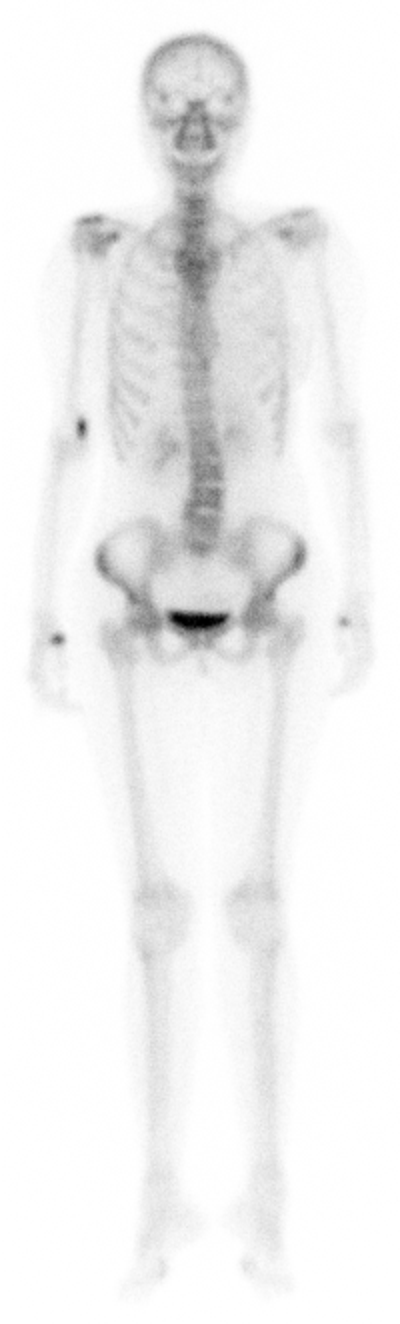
Anterior.
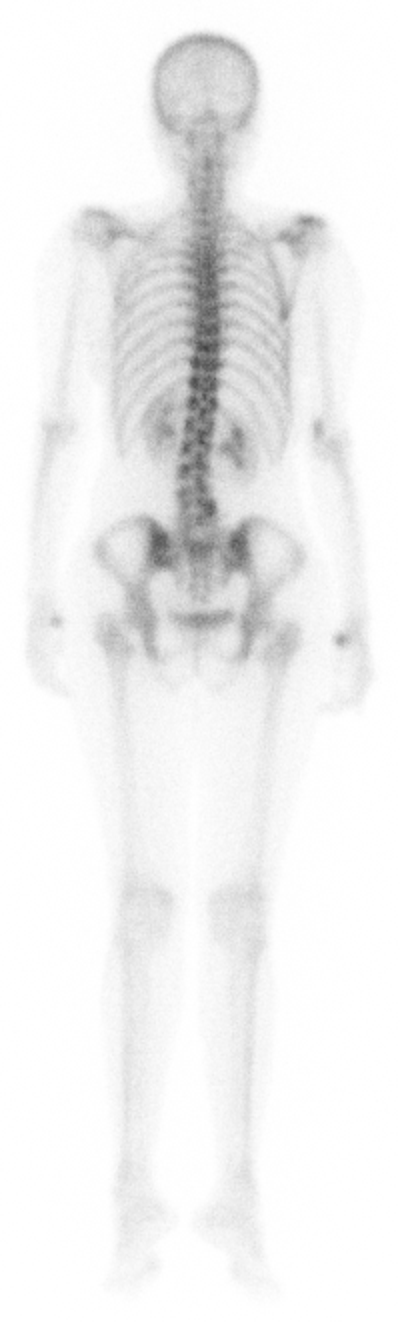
Posterior.
Whole-body bone scintigraphy with Tc-99m MDP.
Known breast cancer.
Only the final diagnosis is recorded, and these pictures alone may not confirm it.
The study was read as follows: no bone metastases.